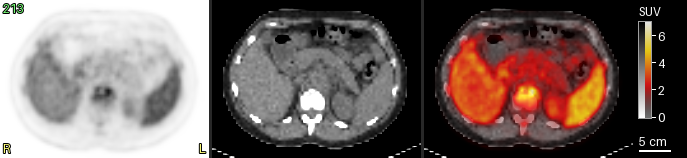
PET/CT with FDG, axial slices, top to bottom.
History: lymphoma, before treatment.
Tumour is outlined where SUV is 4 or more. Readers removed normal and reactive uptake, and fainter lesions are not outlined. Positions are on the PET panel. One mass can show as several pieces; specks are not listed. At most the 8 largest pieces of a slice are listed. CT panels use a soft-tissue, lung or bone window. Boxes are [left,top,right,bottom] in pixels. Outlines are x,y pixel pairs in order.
Slice 213, abdomen: tumour near the midline, box [94,87,102,97], SUVmax 4.9; on the left, box [104,87,112,97], SUVmax 6.4.
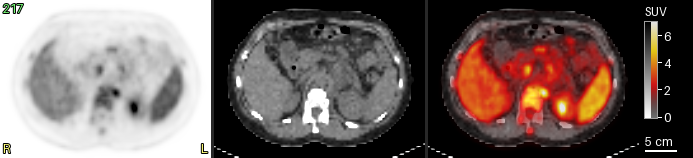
Slice 217, abdomen: tumour near the midline, box [99,87,119,97], SUVmax 7.8.
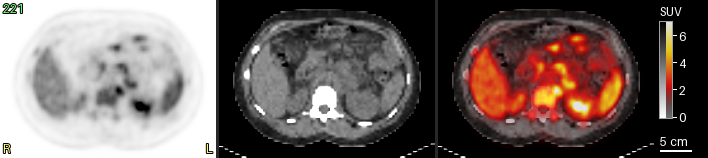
Slice 221, abdomen: tumour on the left, box [114,87,125,97], SUVmax 7.9; on the left, box [117,64,127,74], SUVmax 5.4; on the left, box [125,79,137,89], SUVmax 5.7.
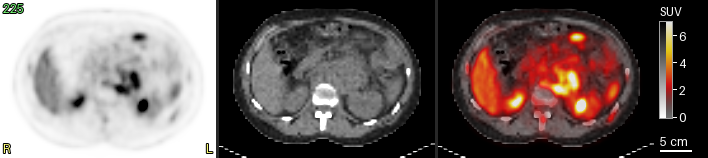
Slice 225, abdomen: tumour on the left, outline [117,69,122,78,122,83,114,85,117,94,129,94,134,89,137,91,140,88,140,75,136,71,129,74], SUVmax 8.5.
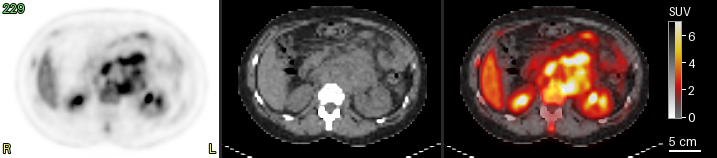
Slice 229, abdomen: tumour mainly on the left, crossing the midline, outline [139,51,125,59,118,56,114,64,108,61,102,64,102,70,99,72,102,76,107,76,116,64,118,64,122,68,122,76,125,78,121,84,108,79,105,87,115,89,120,94,132,94,135,86,139,82,140,89,145,89,140,65,145,63,145,56], SUVmax 8.5.
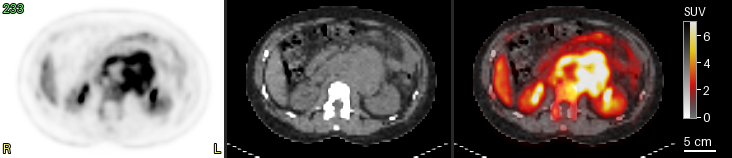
Slice 233, abdomen: tumour mainly on the left, crossing the midline, outline [135,51,128,56,110,56,102,64,99,76,109,76,109,68,113,64,121,64,122,83,120,86,128,92,134,92,138,97,144,97,146,92,150,91,150,86,155,79,155,69,153,60,147,51], SUVmax 9.9.
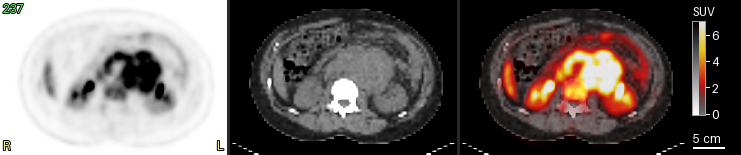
Slice 237, abdomen: tumour mainly on the left, crossing the midline, outline [115,51,107,57,105,66,97,72,97,78,101,79,106,74,111,74,112,65,116,61,121,61,122,70,117,77,120,88,125,91,136,89,148,96,161,78,163,69,161,64,150,51,124,53], SUVmax 9.3.
On these slices: tumour at the level of the abdomen, SUVmax 9.9.
Tissue diagnosis: follicular lymphoma.